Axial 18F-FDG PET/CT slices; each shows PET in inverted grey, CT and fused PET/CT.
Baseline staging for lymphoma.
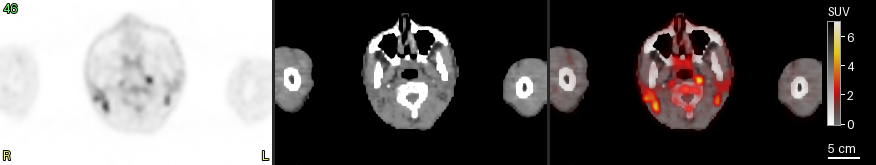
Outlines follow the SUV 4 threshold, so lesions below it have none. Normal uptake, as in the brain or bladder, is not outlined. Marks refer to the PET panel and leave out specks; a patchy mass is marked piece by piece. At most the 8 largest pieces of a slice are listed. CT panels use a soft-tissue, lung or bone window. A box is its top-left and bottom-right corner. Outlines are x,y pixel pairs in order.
Slice 46, neck: tumour on the right, box (102, 103), (107, 110), SUVmax 5.2.
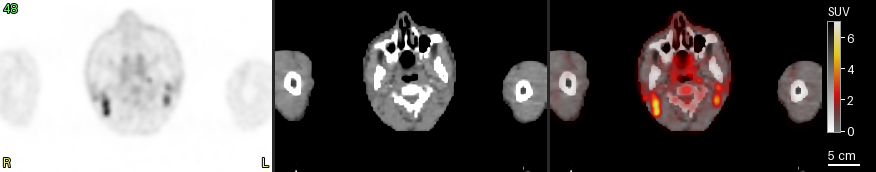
Slice 48, neck: tumour on the right, box (102, 100), (110, 115), SUVmax 6.2.
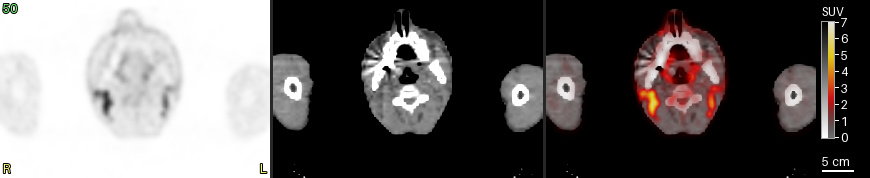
Slice 50, neck: tumour on the right, outline [103,93,105,104,103,107,107,113,112,104,108,94], SUVmax 6.0.
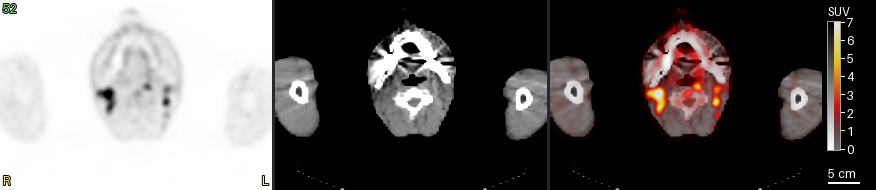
Slice 52, neck:
- On the right, outline [110,87,96,93,107,101,107,113,115,107,115,91], SUVmax 9.2
- On the left, box (162, 98), (170, 105), SUVmax 6.5
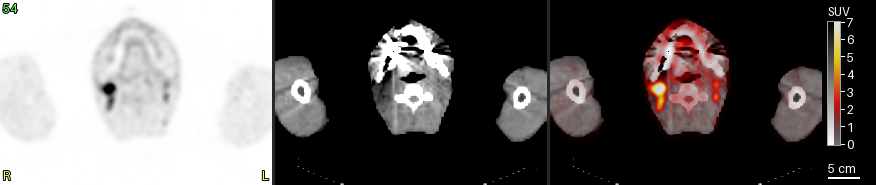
Slice 54, neck: tumour on the right, outline [110,82,102,86,102,92,110,99,107,104,112,105,112,94,115,92,115,86], SUVmax 9.7.
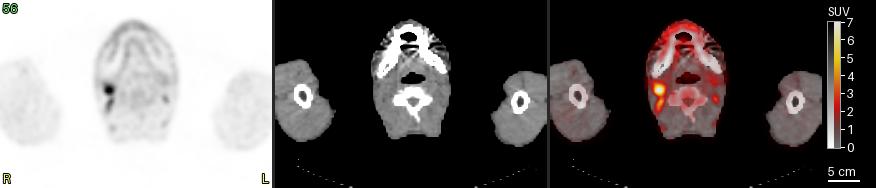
Slice 56, neck:
- On the right, box (105, 85), (115, 95), SUVmax 7.7
- On the right, box (108, 101), (112, 105), SUVmax 5.0
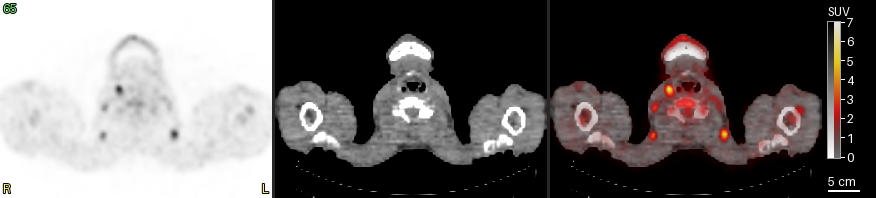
Slice 65, neck: tumour on the right, box (117, 85), (122, 93), SUVmax 6.2.
On these slices: tumour at the level of the neck, on both sides, SUVmax 9.7.
Tissue diagnosis: follicular lymphoma.